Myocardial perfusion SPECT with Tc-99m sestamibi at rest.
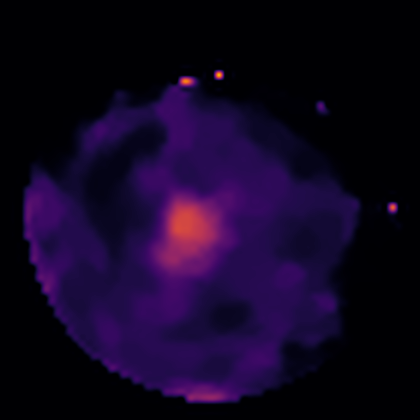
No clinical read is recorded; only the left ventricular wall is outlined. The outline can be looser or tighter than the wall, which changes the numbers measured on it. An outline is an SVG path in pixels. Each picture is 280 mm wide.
The front of the chest is at the top and the patient's left on the right.
Transaxial slice 1 of 7, from the top down, 12 mm apart.
Wall outline M177 198H194L201 204L215 206L221 213V236L182 269H165L156 255L162 248V225L168 218V207Z.
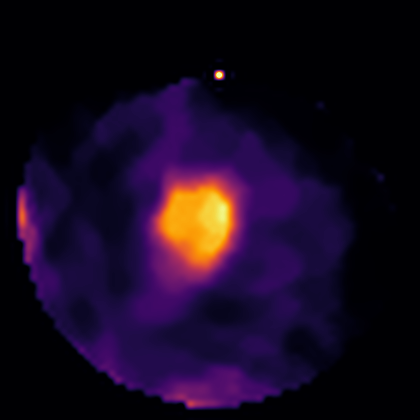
Slice 2.
Wall outline M171 174H224L239 189V242L206 281H171L156 266L160 253L150 236V219L162 200V183Z.
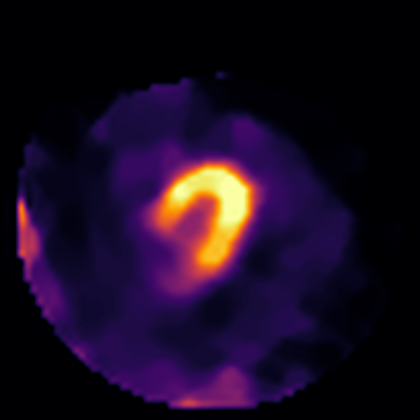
Slice 3.
Wall outline M207 156H224L239 164L261 186L263 200L231 263L212 281H201L188 293H177L168 279L180 255L171 240L146 227L144 213L160 197L168 177L180 164L200 162Z.
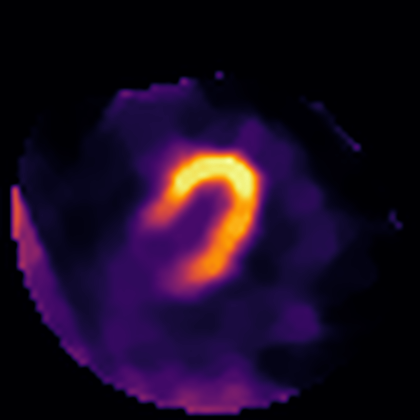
Slice 4.
Wall outline M189 150L245 152L263 177V200L257 207V224L231 269L194 293H177L168 284V273L204 236L216 212V196L211 191L200 192L195 203L173 225L158 233L145 231L144 207L156 194L164 174Z.
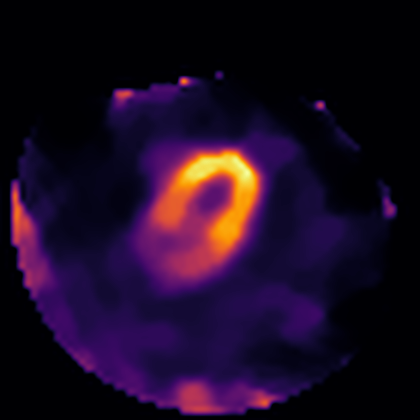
Slice 5.
Wall outline M225 144L242 150L261 168L263 200L251 219L245 242L215 273L200 281H171L156 266V255L144 236V219L156 200L162 171L189 150H218Z; cavity M207 186L220 188L221 212L206 227H196L192 223V201Z.
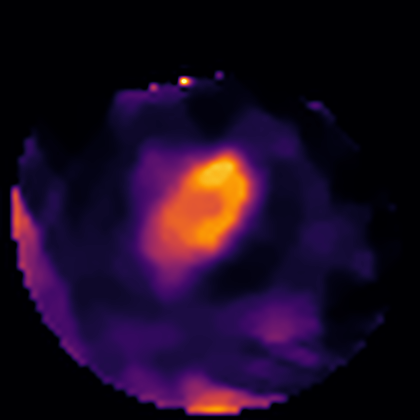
Slice 6.
Wall outline M213 150H236L243 156L257 177V200L243 227L215 255L176 275H165L144 254V219L162 194L164 174L189 156H206Z.
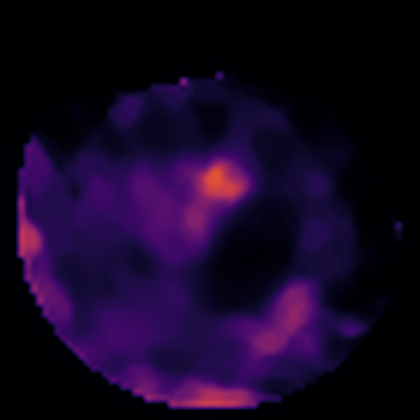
Slice 7.
Wall outline M213 162H230L245 177V188L230 203H201L192 194V177Z.
Outlined in 3D, the left ventricular wall measures 294 mL.